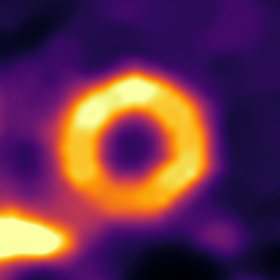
Tc-99m MIBI myocardial perfusion SPECT, CZT camera.
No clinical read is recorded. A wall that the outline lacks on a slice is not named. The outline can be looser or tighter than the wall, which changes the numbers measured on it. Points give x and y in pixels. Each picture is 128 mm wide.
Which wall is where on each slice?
Short axis, apical third.
Anterior wall at x=129, y=91, lateral wall at x=187, y=143, inferior wall at x=129, y=199 and septum at x=76, y=143.
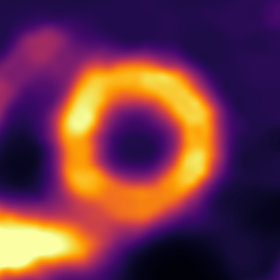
Mid-ventricular short-axis slice.
Anterior wall at x=136, y=79, lateral wall at x=197, y=141, inferior wall at x=136, y=205 and septum at x=76, y=141.
Mean counts as a share of the ventricle's peak: anterior wall 74%, lateral wall 76%, inferior wall 66% and septum 73%.
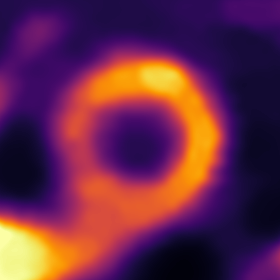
Short axis, basal third.
Anterior wall at x=145, y=78, lateral wall at x=203, y=143, inferior wall at x=144, y=207 and septum at x=78, y=140.
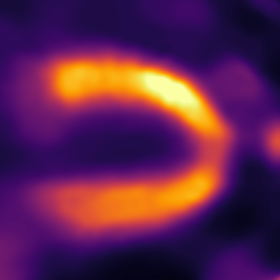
Vertical long-axis slice.
Anterior wall at x=137, y=80, apex at x=210, y=135 and inferior wall at x=136, y=204.
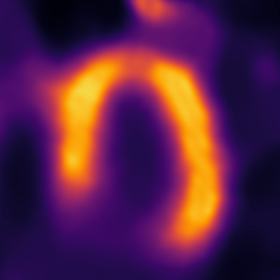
Horizontal long axis.
Apex at x=122, y=68, lateral wall at x=198, y=149 and septum at x=76, y=149.